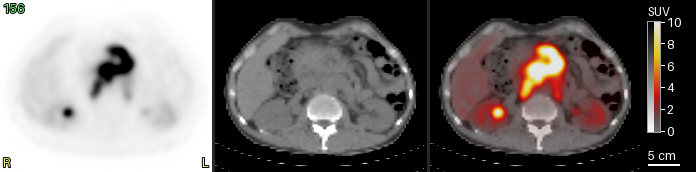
PET/CT with FDG, axial slices, top to bottom.
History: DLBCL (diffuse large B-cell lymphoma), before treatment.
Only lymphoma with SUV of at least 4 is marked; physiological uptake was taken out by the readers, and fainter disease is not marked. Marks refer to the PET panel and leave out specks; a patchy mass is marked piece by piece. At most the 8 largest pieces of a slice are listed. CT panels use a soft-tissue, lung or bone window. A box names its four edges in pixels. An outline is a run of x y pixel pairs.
Slice 156, abdomen: tumour on both sides of the midline, outline 108 45 105 50 107 59 98 62 95 68 95 78 90 90 90 97 94 100 104 87 111 85 119 77 127 79 135 69 135 58 126 47, SUVmax 16.1.
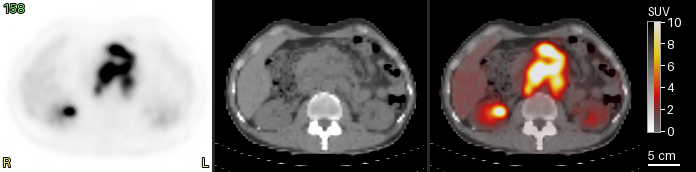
Slice 158, abdomen: tumour mainly on the left, crossing the midline, outline 113 42 105 48 107 59 97 68 96 95 101 95 116 80 120 84 123 95 129 95 135 86 135 76 132 71 137 58 135 53 119 42, SUVmax 16.2.
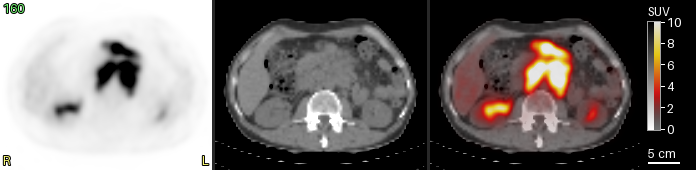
Slice 160, abdomen: tumour mainly on the left, crossing the midline, outline 110 40 102 43 110 56 95 70 95 90 101 93 113 78 116 78 120 87 130 98 135 94 142 70 140 53 117 40, SUVmax 16.3.
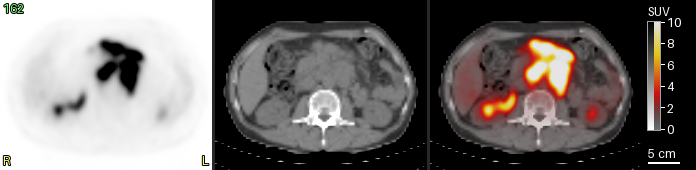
Slice 162, abdomen: tumour mainly on the left, crossing the midline, outline 100 40 97 47 102 51 105 61 95 70 95 80 104 85 113 78 116 78 120 87 132 97 140 82 145 56 136 47 131 47 123 42, SUVmax 17.2.
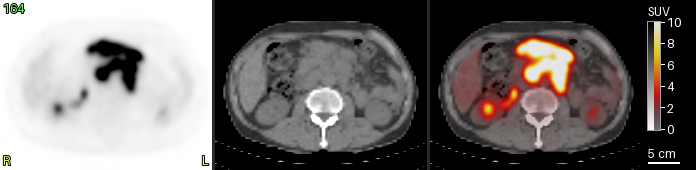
Slice 164, abdomen: tumour on both sides of the midline, outline 102 38 88 45 85 51 88 55 93 55 102 61 92 73 95 80 99 83 108 83 114 75 118 75 122 87 132 95 137 90 137 74 140 72 140 64 145 62 145 56 136 47, SUVmax 17.0.
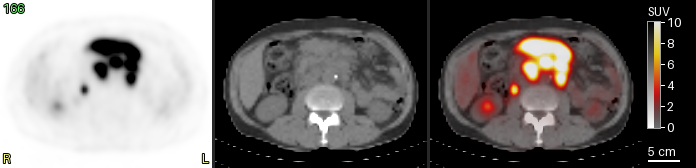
Slice 166, abdomen: tumour on both sides of the midline, outline 95 38 86 49 99 58 92 64 92 72 97 79 107 80 112 70 120 70 125 75 127 87 134 88 140 74 142 51 129 40, SUVmax 17.7.
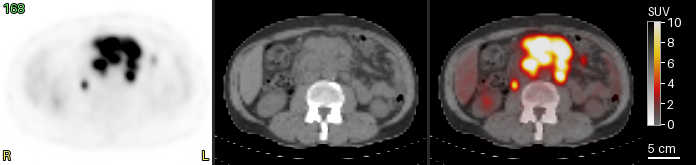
Slice 168, abdomen: tumour on both sides of the midline, outline 105 35 96 37 92 41 92 47 97 51 97 56 92 58 90 65 92 69 105 77 111 68 123 65 125 80 128 83 135 82 142 57 140 43 133 37, SUVmax 18.2.
On these slices: tumour at the level of the abdomen, SUVmax 18.2.